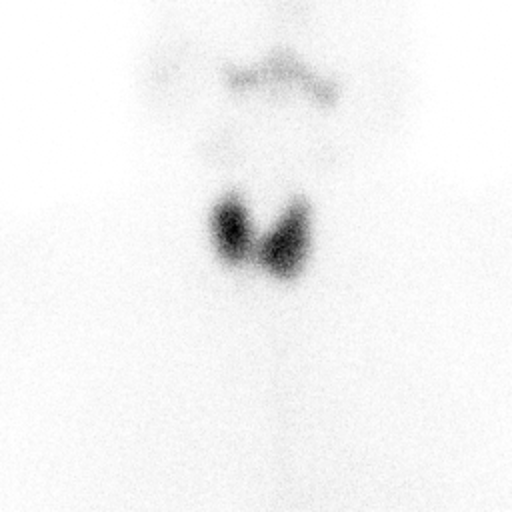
Anterior view.
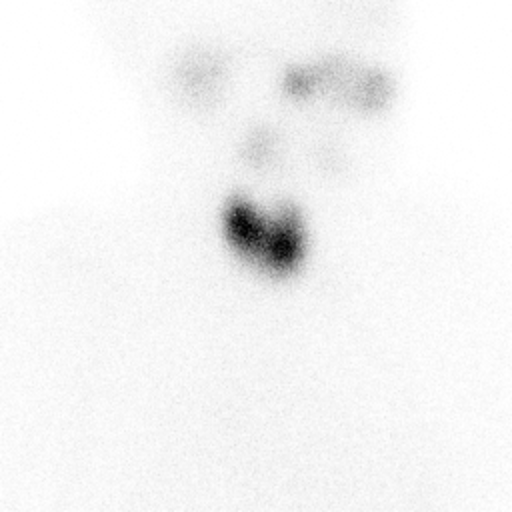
Right anterior oblique view.
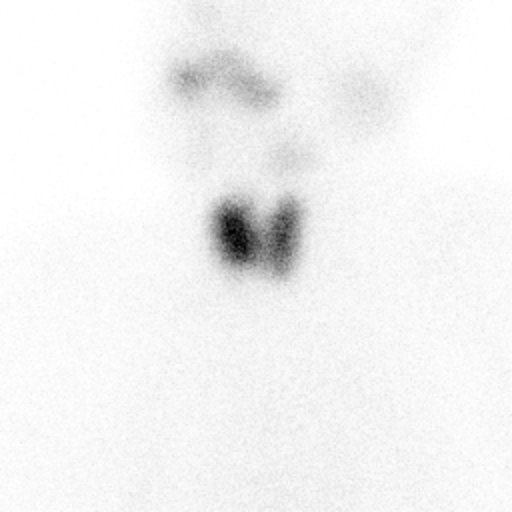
Left anterior oblique view.
Thyroid scintigraphy with Tc-99m pertechnetate.
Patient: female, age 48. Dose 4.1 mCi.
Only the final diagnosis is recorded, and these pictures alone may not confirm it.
Impression: diffuse goiter.